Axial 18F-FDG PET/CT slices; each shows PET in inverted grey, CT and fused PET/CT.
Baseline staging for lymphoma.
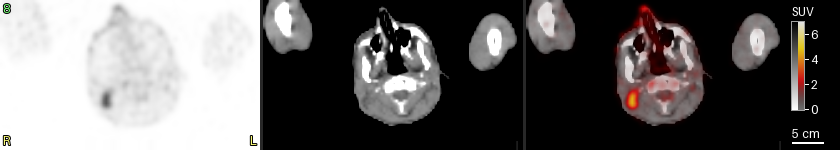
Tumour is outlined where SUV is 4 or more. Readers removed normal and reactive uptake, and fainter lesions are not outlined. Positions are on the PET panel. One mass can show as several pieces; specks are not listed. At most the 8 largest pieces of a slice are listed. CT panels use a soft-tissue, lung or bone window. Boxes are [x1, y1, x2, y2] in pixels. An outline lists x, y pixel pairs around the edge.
{"slice": 8, "level": "neck", "tumour": [{"place": "on the right", "box": [105, 95, 108, 104], "suv_max": 4.6}]}
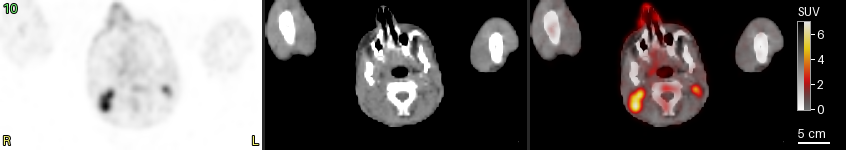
{"slice": 10, "level": "neck", "tumour": [{"place": "on the right", "box": [100, 91, 112, 110], "suv_max": 7.0}]}
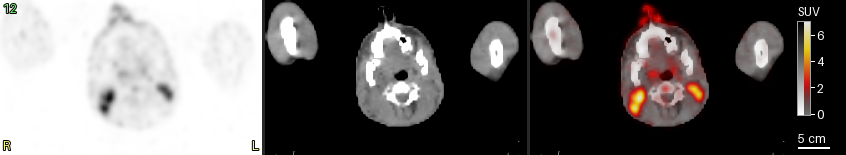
{"slice": 12, "level": "neck", "tumour": [{"place": "on the right", "outline": [111, 90, 102, 98, 105, 101, 100, 105, 100, 110, 105, 113, 115, 96], "suv_max": 6.8}, {"place": "on the left", "box": [160, 85, 172, 98], "suv_max": 5.2}]}
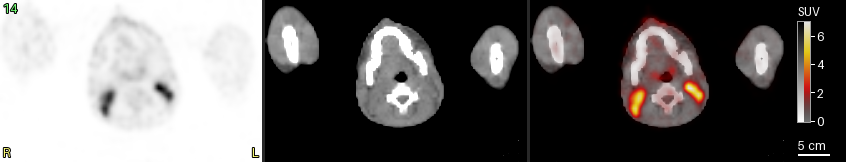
{"slice": 14, "level": "neck", "tumour": [{"place": "on the right", "outline": [108, 92, 102, 106, 105, 114, 106, 115, 112, 102, 112, 92], "suv_max": 5.9}, {"place": "on the left", "outline": [158, 81, 154, 89, 171, 101, 173, 93], "suv_max": 7.2}]}
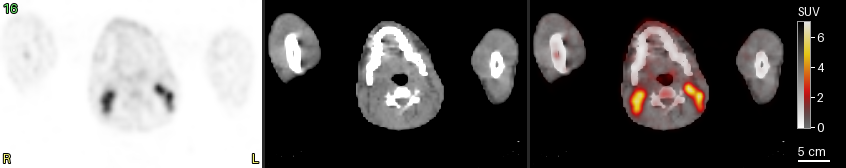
{"slice": 16, "level": "neck", "tumour": [{"place": "on the right", "box": [102, 93, 115, 110], "suv_max": 6.0}, {"place": "on the left", "outline": [156, 85, 155, 90, 171, 104, 172, 93, 166, 93, 161, 85], "suv_max": 6.4}]}
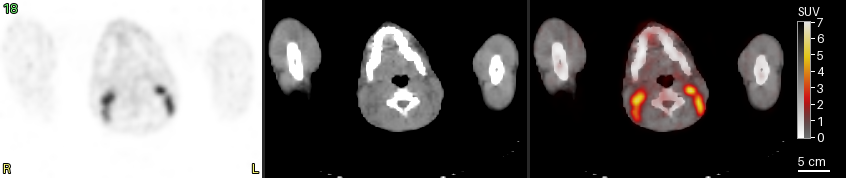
{"slice": 18, "level": "neck", "tumour": [{"place": "on the right", "box": [102, 93, 112, 105], "suv_max": 5.5}, {"place": "on the left", "box": [157, 88, 165, 93], "suv_max": 5.8}, {"place": "on the left", "box": [167, 98, 172, 113], "suv_max": 5.2}]}
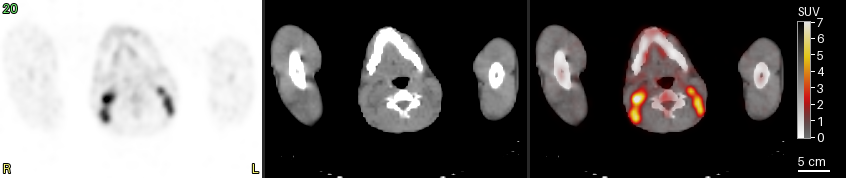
{"slice": 20, "level": "neck", "tumour": [{"place": "on the right", "outline": [108, 93, 102, 96, 105, 109, 99, 113, 107, 124, 110, 116, 107, 113, 107, 107, 115, 99, 112, 93], "suv_max": 8.9}, {"place": "on the left", "box": [160, 88, 165, 93], "suv_max": 5.1}, {"place": "on the left", "box": [165, 98, 172, 113], "suv_max": 5.9}]}
These slices show tumour at the level of the neck, on both sides; the highest SUV on them is 8.9.
Tissue diagnosis: Hodgkin lymphoma.